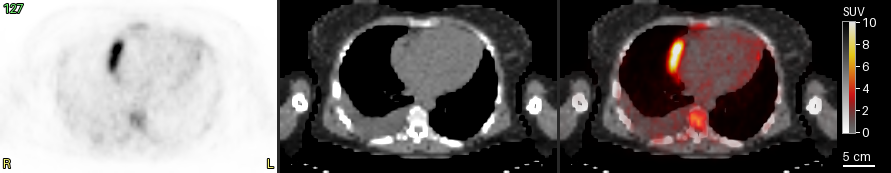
FDG PET/CT cross-sections from the top down: PET, CT and both together.
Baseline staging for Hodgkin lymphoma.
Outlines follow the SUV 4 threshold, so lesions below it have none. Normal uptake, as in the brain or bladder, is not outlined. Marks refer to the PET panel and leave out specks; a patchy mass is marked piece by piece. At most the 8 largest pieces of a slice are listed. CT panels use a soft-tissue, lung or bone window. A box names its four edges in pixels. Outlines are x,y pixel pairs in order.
Slice 127, chest: tumour on the right, box left=107, top=40, right=123, bottom=73, SUVmax 15.1.
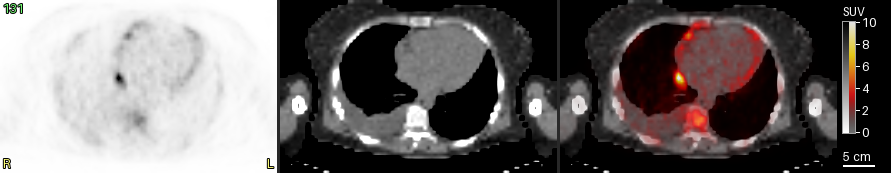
Slice 131, chest: tumour on the right, box left=114, top=73, right=127, bottom=87, SUVmax 12.6; on the right, box left=127, top=33, right=133, bottom=40, SUVmax 5.9.
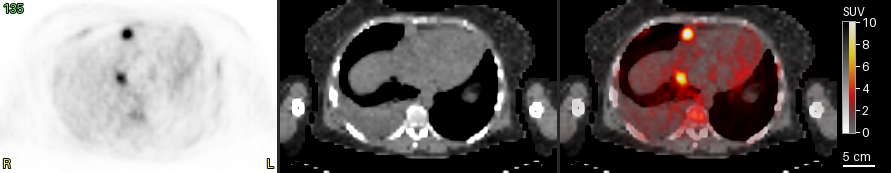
Slice 135, diaphragm: tumour on the right, box left=117, top=70, right=127, bottom=87, SUVmax 10.0; on the right, box left=120, top=27, right=133, bottom=40, SUVmax 14.3.
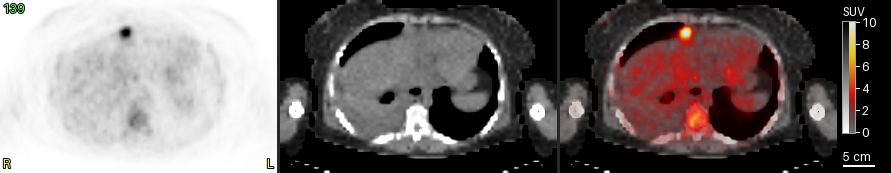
Slice 139, diaphragm: tumour on the right, box left=120, top=27, right=133, bottom=40, SUVmax 12.5.
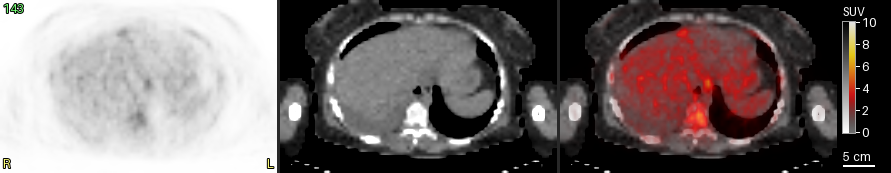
Slice 143, diaphragm: tumour on the left, box left=144, top=80, right=150, bottom=90, SUVmax 5.1.
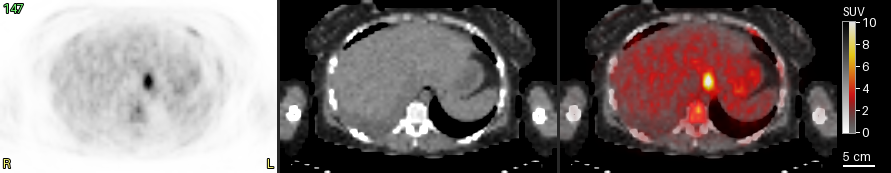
Slice 147, diaphragm: tumour on the left, box left=144, top=70, right=157, bottom=93, SUVmax 12.8.
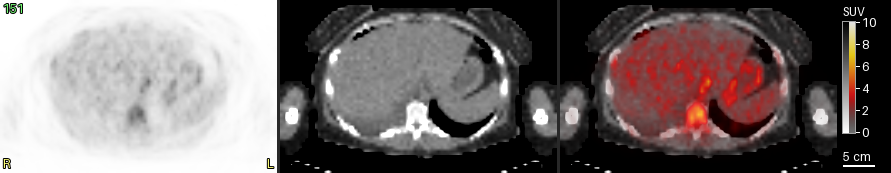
Slice 151, diaphragm: tumour on the left, box left=140, top=80, right=150, bottom=93, SUVmax 5.9.
These slices show tumour from the chest to the diaphragm, on both sides; the highest SUV on them is 15.1.